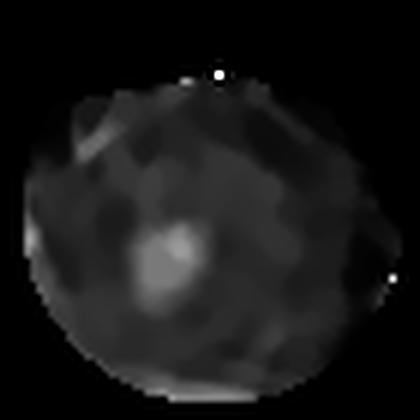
Tc-99m MIBI myocardial perfusion SPECT at rest, CZT camera.
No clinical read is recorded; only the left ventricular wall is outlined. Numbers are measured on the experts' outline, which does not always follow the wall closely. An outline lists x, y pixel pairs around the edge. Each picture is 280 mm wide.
The front of the chest is at the top and the patient's left on the right.
Transaxial slice 1 of 6, from the top down, 12 mm apart.
Wall outline [177, 228, 184, 230, 191, 243, 191, 266, 170, 287, 153, 287, 144, 278, 144, 249, 153, 240, 164, 240].
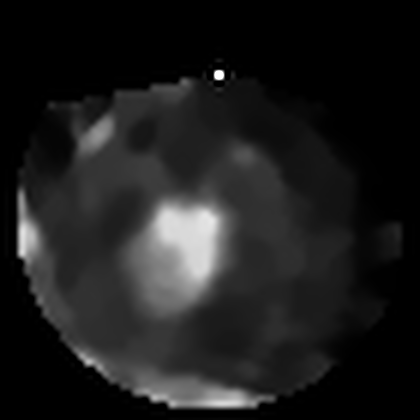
Slice 2.
Wall outline [160, 204, 212, 204, 221, 213, 221, 260, 207, 287, 194, 299, 177, 299, 164, 287, 150, 283, 150, 267, 144, 260, 144, 231].
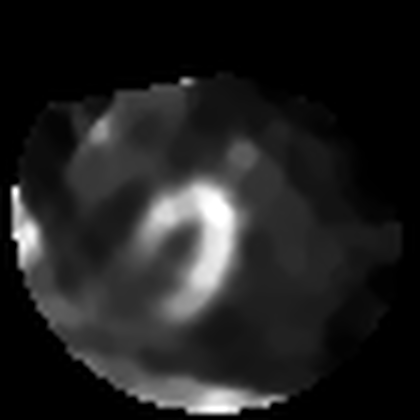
Slice 3.
Wall outline [195, 180, 212, 180, 231, 192, 233, 206, 239, 213, 239, 236, 233, 243, 233, 260, 219, 287, 191, 315, 177, 317, 168, 303, 180, 290, 180, 279, 192, 260, 198, 226, 193, 221, 183, 221, 152, 245, 144, 243, 138, 231, 162, 194, 176, 192].
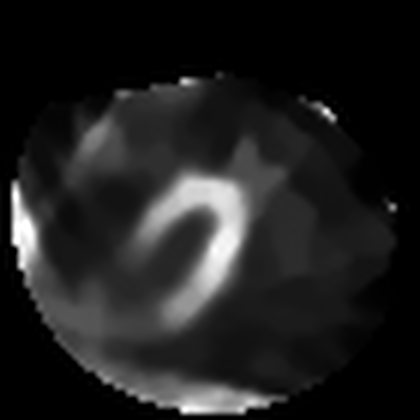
Slice 4.
Wall outline [183, 174, 212, 174, 219, 180, 239, 182, 245, 189, 245, 236, 225, 281, 191, 315, 172, 317, 168, 303, 192, 278, 216, 230, 216, 219, 209, 211, 189, 209, 152, 239, 145, 237, 144, 219, 150, 207, 165, 197].
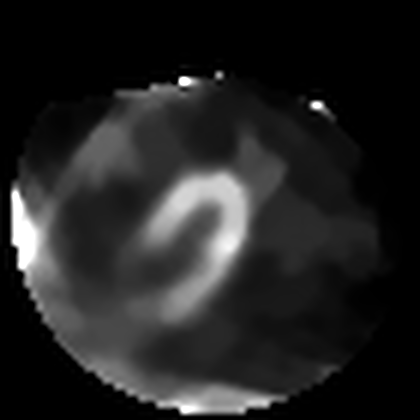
Slice 5.
Wall outline [189, 174, 230, 174, 251, 195, 251, 212, 245, 219, 245, 242, 225, 275, 191, 309, 172, 317, 168, 313, 168, 297, 186, 278, 197, 273, 204, 260, 204, 243, 216, 230, 216, 213, 208, 205, 195, 209, 164, 239, 148, 239, 144, 231, 164, 198].
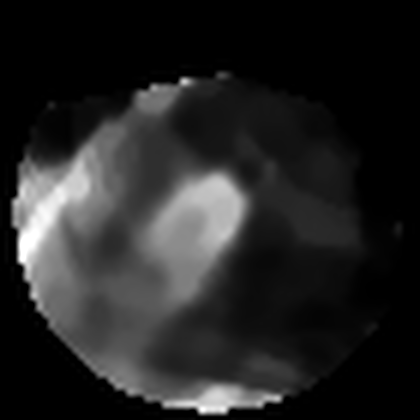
Slice 6.
Wall outline [201, 174, 227, 176, 239, 189, 245, 212, 231, 239, 217, 252, 195, 287, 181, 297, 174, 290, 174, 273, 146, 245, 144, 237, 158, 210, 178, 191, 181, 182].
Outlined in 3D, the left ventricular wall measures 204 mL.